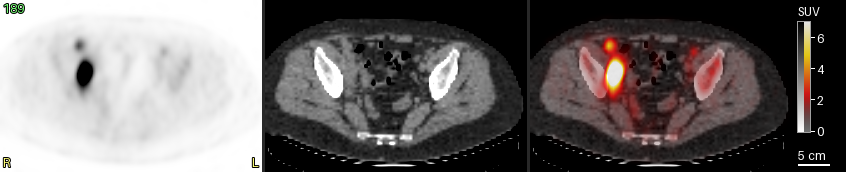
PET/CT with FDG, axial slices, top to bottom.
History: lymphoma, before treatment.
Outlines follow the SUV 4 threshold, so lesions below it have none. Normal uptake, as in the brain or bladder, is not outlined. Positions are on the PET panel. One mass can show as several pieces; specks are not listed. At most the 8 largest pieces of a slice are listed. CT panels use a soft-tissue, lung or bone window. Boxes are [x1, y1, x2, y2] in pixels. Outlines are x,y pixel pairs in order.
Slice 189, pelvis: tumour on the right, outline [83,60,77,68,77,86,81,90,86,90,95,74,95,68,89,60], SUVmax 17.3.
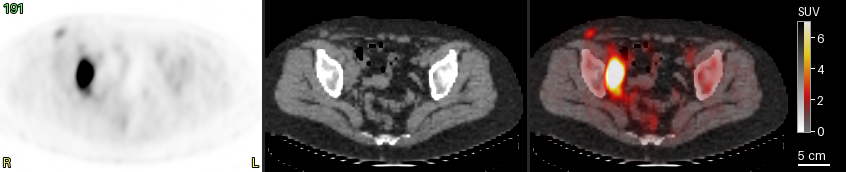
Slice 191, pelvis: tumour on the right, outline [83,57,77,66,75,79,77,86,89,95,90,84,95,77,95,66], SUVmax 19.3.
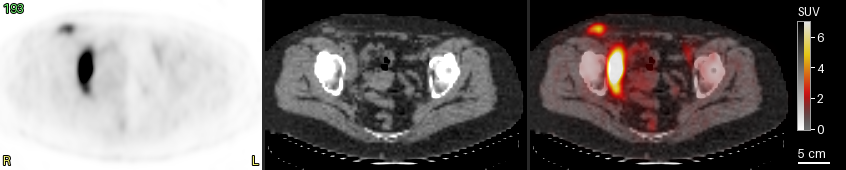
Slice 193, pelvis:
- On the right, box [63, 25, 72, 33], SUVmax 5.3
- On the right, outline [87,48,82,51,77,61,77,79,84,93,90,92,90,79,95,72,92,50], SUVmax 19.0
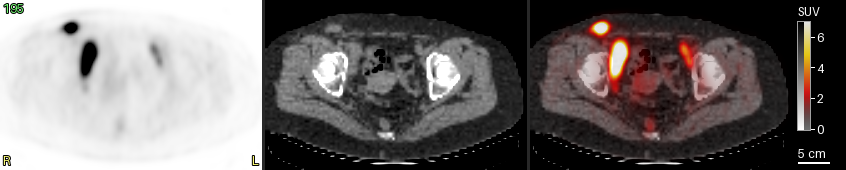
Slice 195, pelvis:
- On the right, box [62, 22, 80, 35], SUVmax 16.0
- On the right, outline [88,40,82,46,80,55,80,75,85,78,90,74,97,60,97,45], SUVmax 13.9
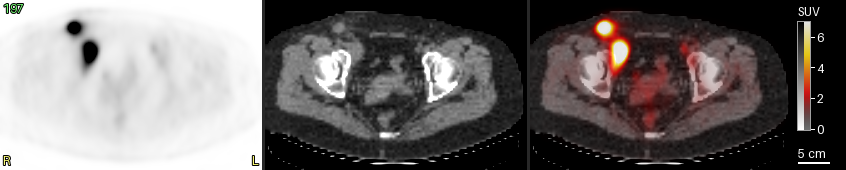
Slice 197, pelvis:
- In the groin or lower iliac region, on the right, box [67, 20, 82, 35], SUVmax 16.5
- In the groin or lower iliac region, on the right, outline [85,40,82,43,82,64,89,68,97,60,97,43,94,40], SUVmax 14.6
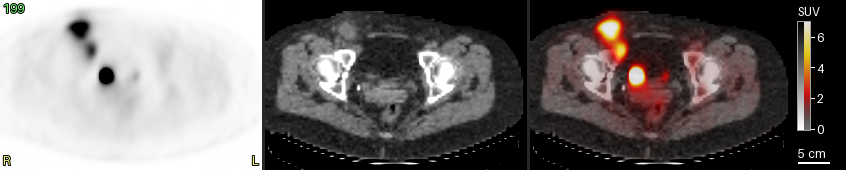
Slice 199, pelvis:
- In the groin or lower iliac region, on the right, box [68, 20, 90, 40], SUVmax 8.4
- In the groin or lower iliac region, on the right, box [85, 42, 95, 57], SUVmax 6.1
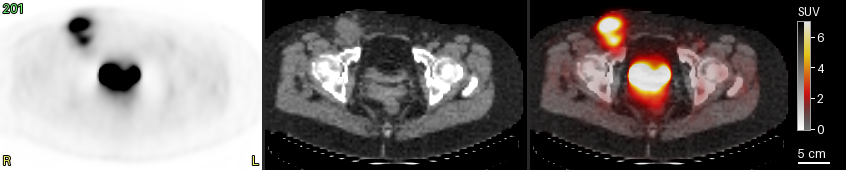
Slice 201, pelvis: tumour in the groin or lower iliac region, on the right, outline [74,17,70,20,67,29,75,37,78,45,87,45,90,42,90,36,85,34,85,31,90,29,92,20,86,17], SUVmax 12.9.
On these slices: tumour at the level of the pelvis, partly in the groin or lower iliac region, on the right, SUVmax 19.3.
Tissue diagnosis: follicular lymphoma.